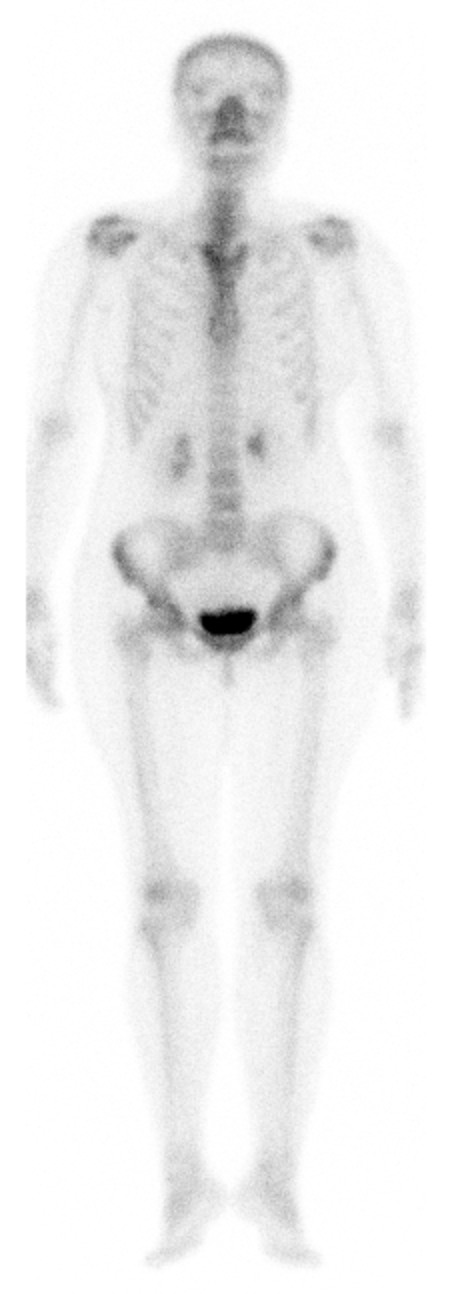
Anterior.
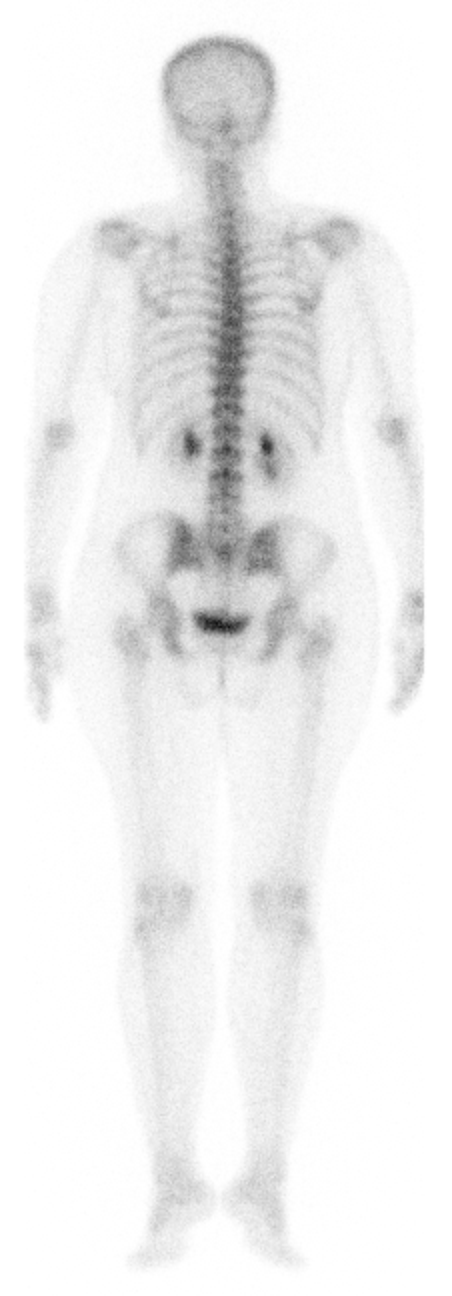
Posterior.
Bone scintigraphy of the whole body.
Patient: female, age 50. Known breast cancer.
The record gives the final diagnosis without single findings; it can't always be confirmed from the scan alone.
The study was read as follows: no bone metastases.